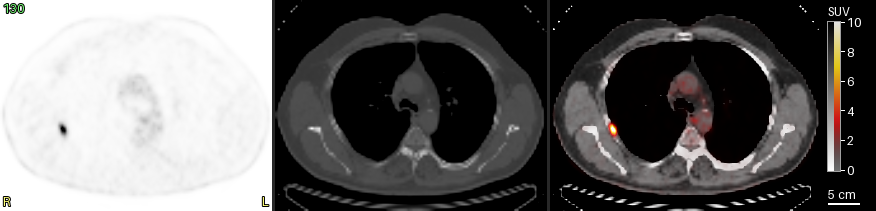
PET/CT with FDG, axial slices, top to bottom.
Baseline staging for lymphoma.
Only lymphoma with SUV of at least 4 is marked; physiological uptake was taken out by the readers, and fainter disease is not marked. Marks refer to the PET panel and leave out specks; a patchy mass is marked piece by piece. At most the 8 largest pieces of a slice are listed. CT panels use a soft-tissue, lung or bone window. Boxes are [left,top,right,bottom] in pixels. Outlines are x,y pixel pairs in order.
Slice 130, chest: tumour in bone, on the right, box [59,125,66,135], SUVmax 13.2.
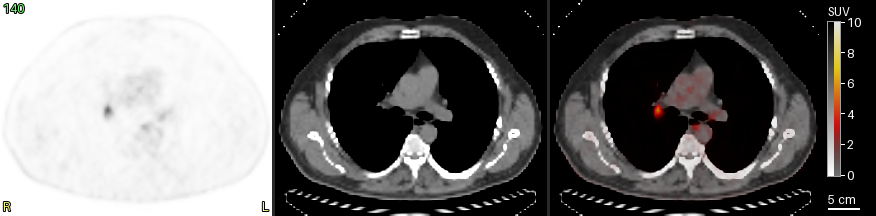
Slice 140, chest: tumour on the right, box [104,107,112,114], SUVmax 6.1.
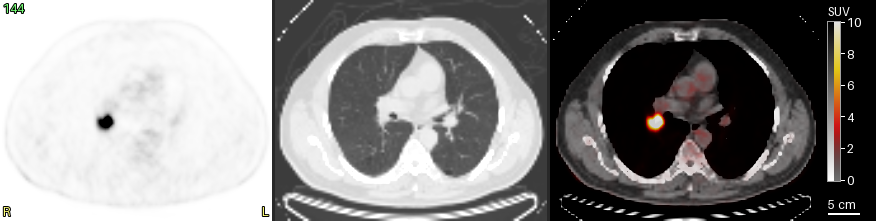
Slice 144, chest: tumour on the right, box [97,114,114,130], SUVmax 19.2.
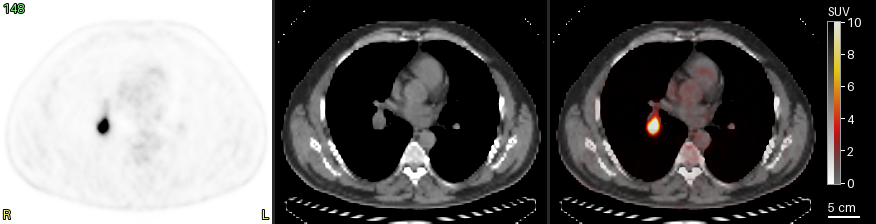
Slice 148, chest: tumour on the right, box [97,117,109,135], SUVmax 23.2.
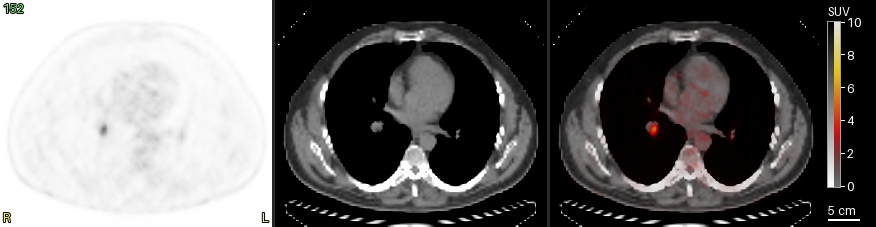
Slice 152, chest: tumour on the right, box [102,128,107,133], SUVmax 5.4.
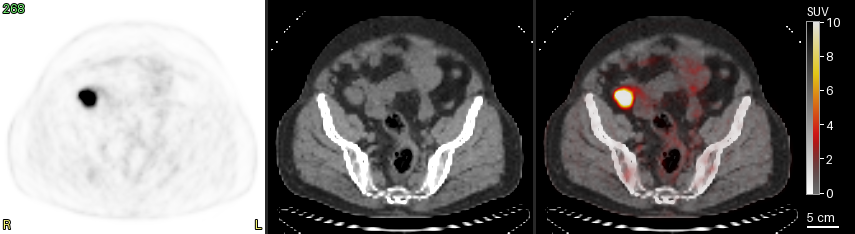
Slice 268, pelvis: tumour on the right, box [79,87,97,109], SUVmax 22.0.
These slices show tumour from the chest to the pelvis, on the right; the highest SUV on them is 23.2.
Histology: DLBCL (diffuse large B-cell lymphoma).